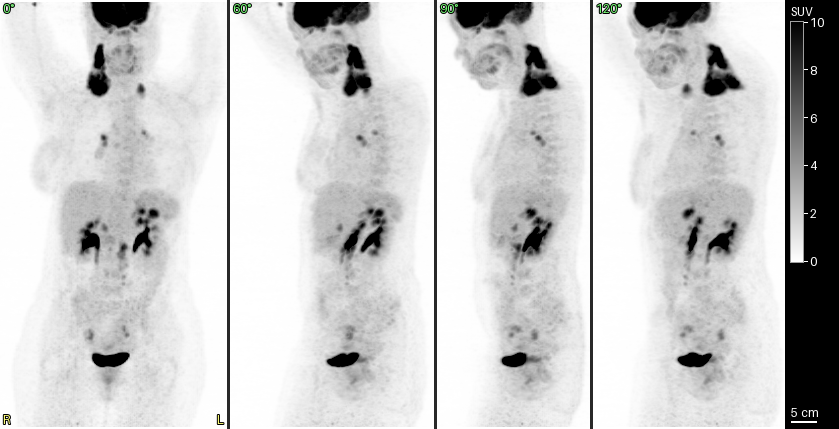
Whole-body FDG PET MIP from 4 directions, grey scale SUV 0 to 10.
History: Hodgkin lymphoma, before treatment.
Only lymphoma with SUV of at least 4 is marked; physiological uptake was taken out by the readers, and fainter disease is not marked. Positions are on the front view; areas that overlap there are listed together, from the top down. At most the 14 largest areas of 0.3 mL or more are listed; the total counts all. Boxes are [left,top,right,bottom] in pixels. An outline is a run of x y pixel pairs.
1. Outline 99 43 95 50 95 60 93 61 93 69 96 71 91 71 87 79 87 89 91 91 93 96 97 97 105 96 111 87 111 79 105 73 107 67 105 66 105 61 107 59 103 53 103 43: from the neck to the thoracic inlet, on the right, 85 mL, SUVmax 20.4.
2. Box [138,83,146,95]: from the neck to the thoracic inlet, on the left, 3.4 mL, SUVmax 8.7.
3. Outline 136 201 138 206 131 218 137 215 142 219 145 216 146 220 150 221 160 217 160 210 156 207 147 211 146 207: from the diaphragm to the abdomen, on the left, 15 mL, SUVmax 11.2.
4. Box [117,242,127,260]: at the level of the abdomen, near the midline, 6.0 mL, SUVmax 9.6.
Total metabolic tumour volume (TMTV) 110 mL; SUVmax 20.4. Tumour above and below the diaphragm. Greatest distance between two areas: 35 cm.